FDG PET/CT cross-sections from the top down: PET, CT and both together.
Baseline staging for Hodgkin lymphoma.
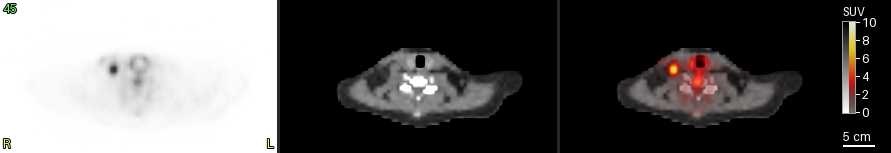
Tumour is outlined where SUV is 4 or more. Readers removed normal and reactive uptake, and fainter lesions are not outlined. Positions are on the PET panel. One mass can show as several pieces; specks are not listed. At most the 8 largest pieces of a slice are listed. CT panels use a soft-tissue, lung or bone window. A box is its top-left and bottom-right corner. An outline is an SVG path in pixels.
Slice 45, neck: tumour on the right, box (110, 63), (117, 73), SUVmax 8.3.
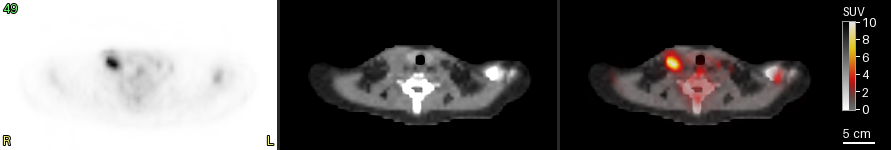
Slice 49, neck: tumour on the right, box (107, 57), (120, 70), SUVmax 10.1.
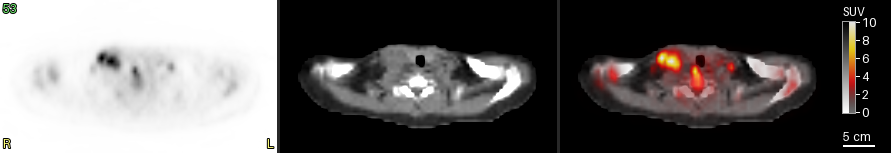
Slice 53, lower neck and thoracic inlet: tumour on the right, box (97, 50), (120, 70), SUVmax 11.2; near the midline, box (133, 67), (140, 86), SUVmax 8.4.
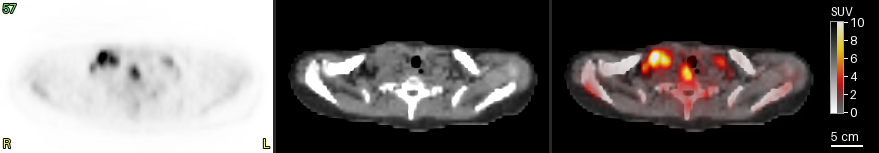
Slice 57, lower neck and thoracic inlet: tumour on the right, outline M101 50L97 54V61L90 64L91 73L98 67L101 70L120 65V58L112 50Z, SUVmax 15.3; near the midline, box (130, 67), (140, 83), SUVmax 9.5; on the left, box (166, 60), (173, 67), SUVmax 4.6.
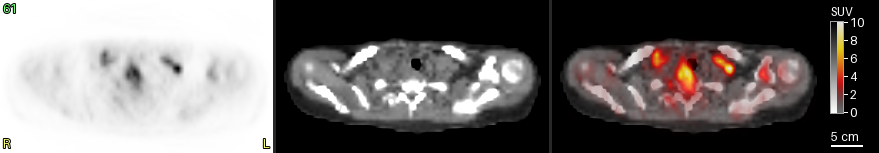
Slice 61, lower neck and thoracic inlet: tumour on the right, outline M105 50L100 54V62L105 66L113 62Z, SUVmax 7.1; near the midline, box (127, 63), (143, 90), SUVmax 9.0; on the left, outline M164 56L162 62L173 68L174 74L184 72L179 63Z, SUVmax 10.8.
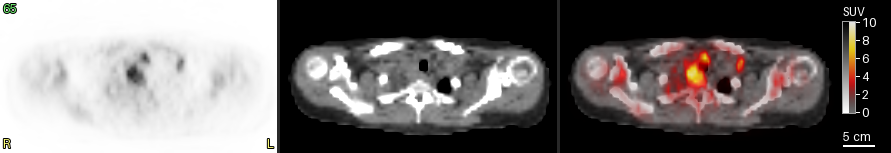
Slice 65, lower neck and thoracic inlet: tumour near the midline, box (127, 63), (147, 86), SUVmax 8.7; on the left, box (177, 60), (184, 70), SUVmax 5.8.
These slices show tumour from the neck to the thoracic inlet, on both sides; the highest SUV on them is 15.3.